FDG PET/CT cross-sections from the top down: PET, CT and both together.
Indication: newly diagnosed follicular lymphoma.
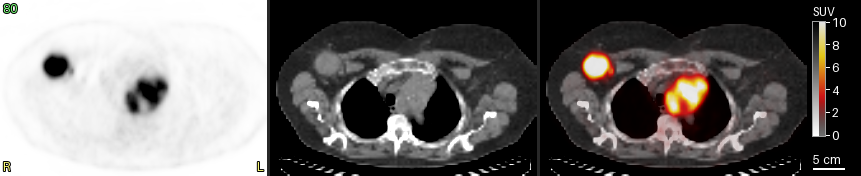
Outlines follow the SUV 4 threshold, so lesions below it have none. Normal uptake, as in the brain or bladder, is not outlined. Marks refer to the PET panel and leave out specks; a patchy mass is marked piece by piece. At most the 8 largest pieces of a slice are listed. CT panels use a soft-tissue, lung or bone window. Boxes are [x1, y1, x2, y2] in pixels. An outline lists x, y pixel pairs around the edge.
{"slice": 80, "level": "chest", "tumour": [{"place": "in the axilla, on the right", "outline": [49, 54, 43, 59, 43, 73, 49, 79, 61, 79, 67, 71, 69, 74, 74, 73, 69, 60, 63, 54], "suv_max": 15.7}, {"place": "in the mediastinum, on the left", "outline": [140, 77, 125, 95, 127, 112, 130, 115, 139, 115, 142, 112, 141, 102, 147, 106, 148, 112, 157, 110, 163, 98, 168, 94, 168, 82, 163, 77, 146, 79], "suv_max": 14.9}]}
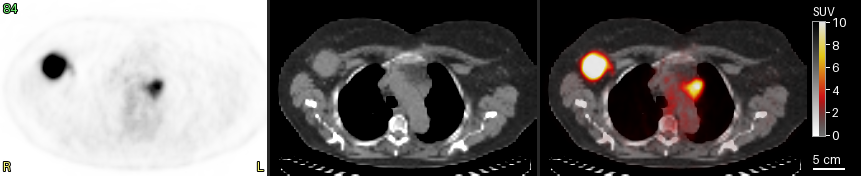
{"slice": 84, "level": "chest", "tumour": [{"place": "in the axilla, on the right", "outline": [54, 51, 44, 56, 41, 61, 43, 76, 52, 82, 61, 79, 64, 73, 71, 68, 65, 56], "suv_max": 17.9}, {"place": "in the mediastinum, on the left", "box": [143, 79, 163, 99], "suv_max": 10.3}]}
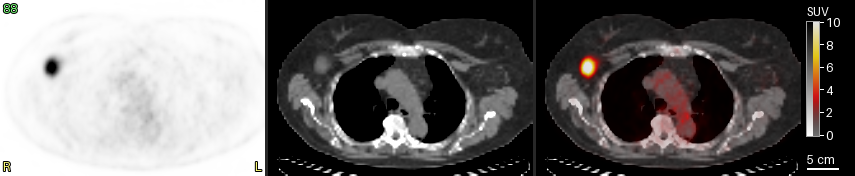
{"slice": 88, "level": "chest", "tumour": [{"place": "in the axilla, on the right", "box": [43, 59, 59, 77], "suv_max": 12.5}]}
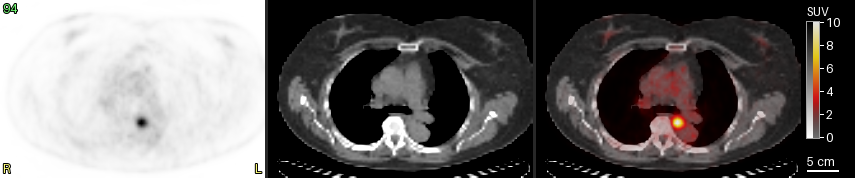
{"slice": 94, "level": "chest", "tumour": [{"place": "in the mediastinum, on the left", "box": [135, 117, 148, 130], "suv_max": 10.7}]}
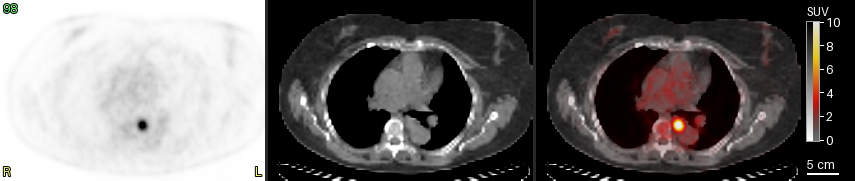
{"slice": 98, "level": "chest", "tumour": [{"place": "in the mediastinum, on the left", "box": [138, 120, 148, 133], "suv_max": 14.2}]}
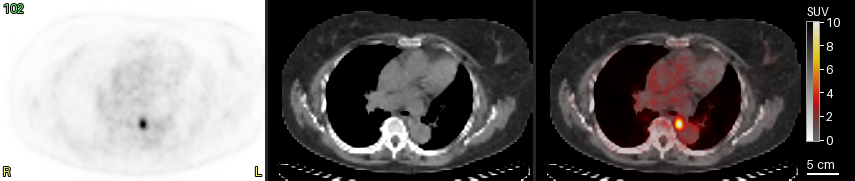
{"slice": 102, "level": "chest", "tumour": [{"place": "in the mediastinum, on the left", "box": [138, 117, 148, 130], "suv_max": 11.0}]}
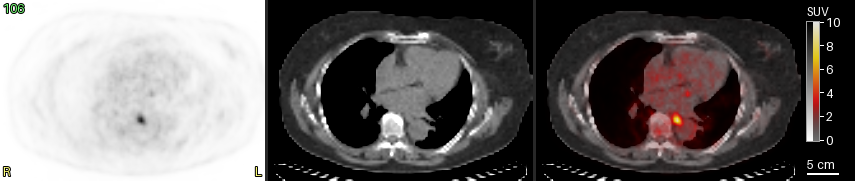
{"slice": 106, "level": "chest", "tumour": [{"place": "in the mediastinum, on the left", "box": [138, 115, 145, 125], "suv_max": 9.4}]}
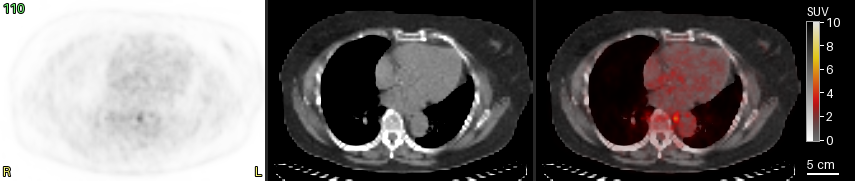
{"slice": 110, "level": "chest", "tumour": [{"place": "in the mediastinum, on the left", "box": [138, 117, 143, 122], "suv_max": 5.3}]}
These slices show tumour at the level of the chest, in the mediastinum and the axilla, on both sides; the highest SUV on them is 17.9.